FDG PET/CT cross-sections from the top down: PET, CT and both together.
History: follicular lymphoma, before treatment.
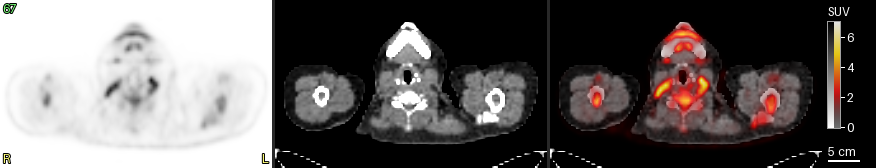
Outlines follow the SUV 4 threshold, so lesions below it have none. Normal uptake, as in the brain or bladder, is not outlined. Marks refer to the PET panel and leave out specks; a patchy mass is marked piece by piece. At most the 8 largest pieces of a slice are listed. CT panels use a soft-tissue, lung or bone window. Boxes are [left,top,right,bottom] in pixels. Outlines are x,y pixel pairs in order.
Slice 67, neck:
- On the right, box [107,82,119,96], SUVmax 6.0
- On the left, box [150,79,158,91], SUVmax 6.6
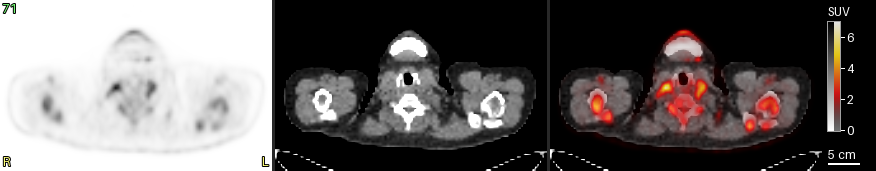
Slice 71, lower neck and thoracic inlet:
- On the right, box [112,84,119,92], SUVmax 6.5
- On the left, box [148,84,155,94], SUVmax 4.5
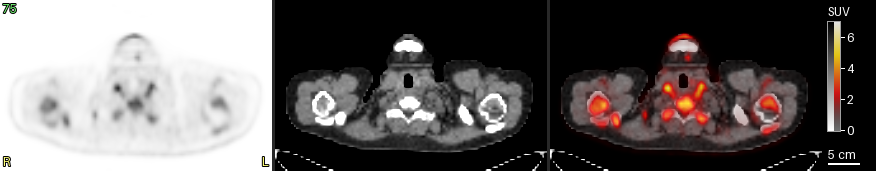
Slice 75, lower neck and thoracic inlet:
- On the right, box [115,84,119,92], SUVmax 6.2
- On the left, box [147,84,153,94], SUVmax 5.0
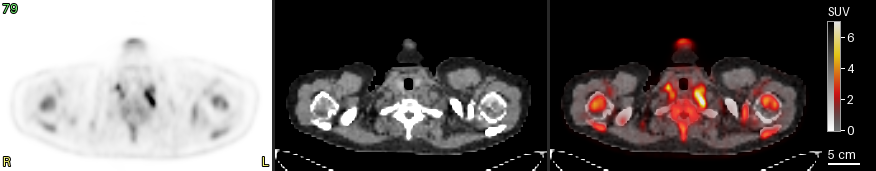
Slice 79, lower neck and thoracic inlet: tumour on the left, box [145,89,155,107], SUVmax 8.9.
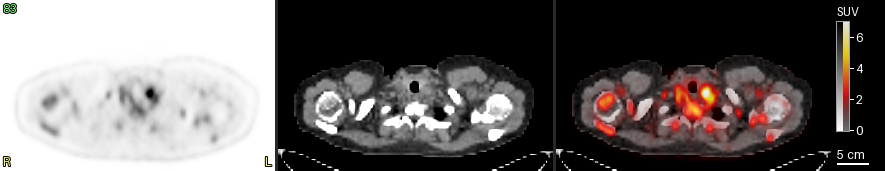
Slice 83, lower neck and thoracic inlet: tumour on the left, box [145,87,158,102], SUVmax 9.4.
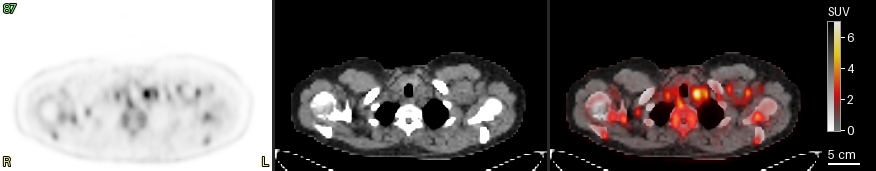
Slice 87, lower neck and thoracic inlet: tumour on the left, box [143,89,150,100], SUVmax 7.9.
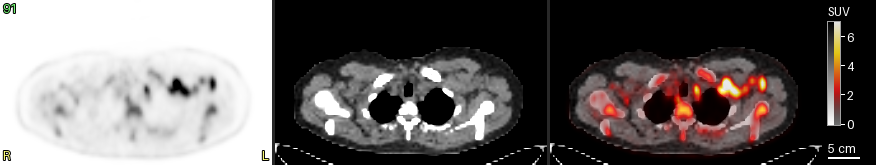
Slice 91, lower neck and thoracic inlet:
- On the left, box [145,86,150,94], SUVmax 6.5
- On the left, outline [173,79,173,85,168,87,171,94,178,91,183,96,191,95,180,79], SUVmax 11.7
- In the axilla, on the left, box [208,79,216,89], SUVmax 7.7
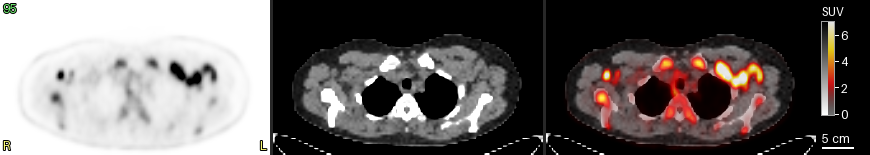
Slice 95, chest:
- In the axilla, on the right, box [59,71,64,79], SUVmax 8.8
- On the left, outline [174,61,171,64,171,73,179,81,184,81,186,86,201,84,201,76,208,71,211,72,212,81,217,80,217,72,209,64,200,71,194,71,192,76,187,76,183,66], SUVmax 10.8
These slices show tumour from the neck to the chest, on both sides; the highest SUV on them is 11.7.